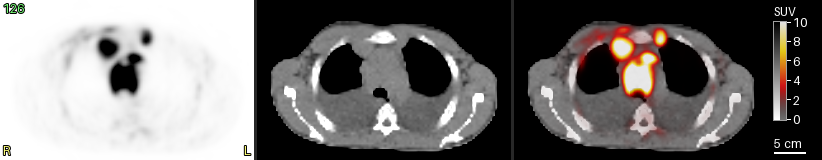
FDG PET/CT cross-sections from the top down: PET, CT and both together.
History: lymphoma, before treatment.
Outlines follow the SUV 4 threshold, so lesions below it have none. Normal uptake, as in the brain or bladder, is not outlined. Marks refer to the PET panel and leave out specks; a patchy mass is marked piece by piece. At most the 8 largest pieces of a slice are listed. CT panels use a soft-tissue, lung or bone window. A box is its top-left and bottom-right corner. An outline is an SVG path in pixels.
Slice 126, chest:
- On the right, outline M102 36L97 43V51L105 61H109L119 53V43L114 38Z, SUVmax 13.1
- On the right, box (107, 28), (112, 33), SUVmax 4.7
- In the mediastinum, near the midline, outline M133 51L115 61L109 69V88L112 94L127 91L134 96L140 88V72L137 68L145 59Z, SUVmax 15.1
- On the left, box (140, 30), (152, 46), SUVmax 11.1
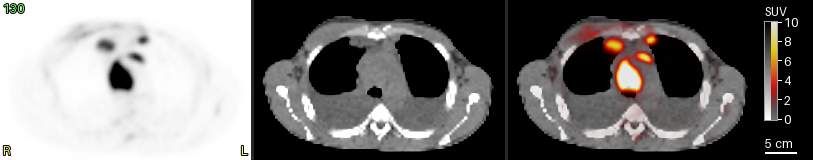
Slice 130, chest:
- On the right, box (99, 41), (114, 51), SUVmax 7.9
- In the mediastinum, near the midline, outline M117 58L109 69V86L114 91H132L134 79L132 74Z, SUVmax 14.8
- In the mediastinum, on the left, box (129, 53), (144, 63), SUVmax 9.2
- On the left, box (137, 36), (147, 43), SUVmax 8.3
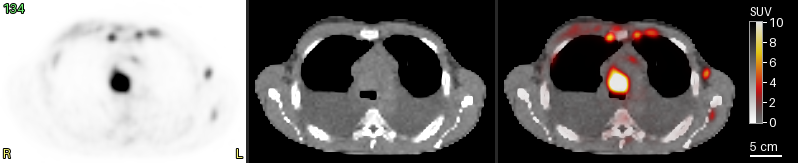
Slice 134, chest:
- In the mediastinum, near the midline, outline M114 69L109 77V86L117 94H126L132 82L123 71Z, SUVmax 16.3
- On the left, box (137, 33), (142, 38), SUVmax 6.1
- On the left, box (150, 31), (157, 36), SUVmax 4.6
- In the axilla, on the left, box (205, 69), (210, 76), SUVmax 6.2
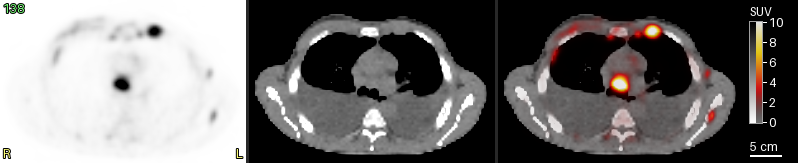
Slice 138, chest:
- In the mediastinum, near the midline, box (114, 74), (129, 92), SUVmax 13.9
- On the left, box (147, 25), (162, 38), SUVmax 11.4
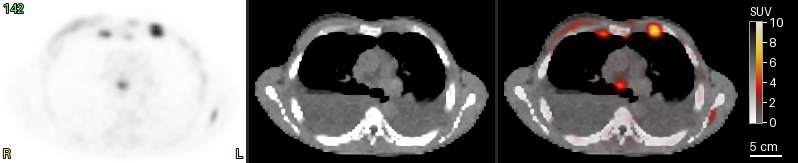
Slice 142, chest:
- On the right, box (101, 31), (109, 36), SUVmax 5.5
- In the mediastinum, near the midline, box (119, 84), (124, 89), SUVmax 5.0
- On the left, box (150, 25), (162, 36), SUVmax 8.8
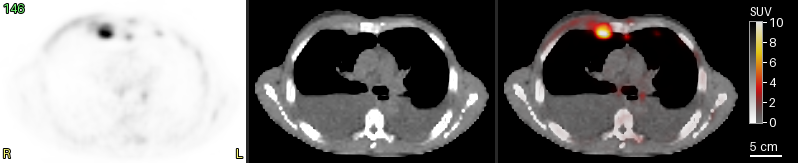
Slice 146, chest: tumour on the right, box (96, 25), (114, 38), SUVmax 11.2.
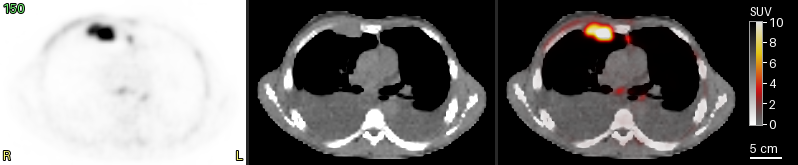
Slice 150, chest: tumour on the right, outline M94 23L86 32L90 36H95L100 41L114 40V28L111 25Z, SUVmax 13.0.
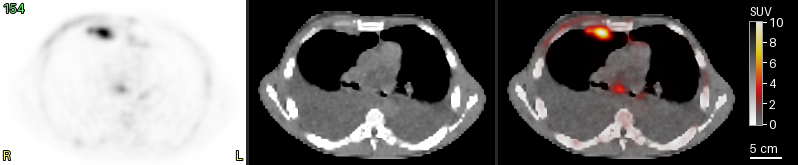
Slice 154, chest: tumour on the right, box (89, 28), (112, 38), SUVmax 10.7.
On these slices: tumour at the level of the chest, mostly in the mediastinum, on both sides, SUVmax 16.3.
Tissue diagnosis: diffuse large B-cell lymphoma.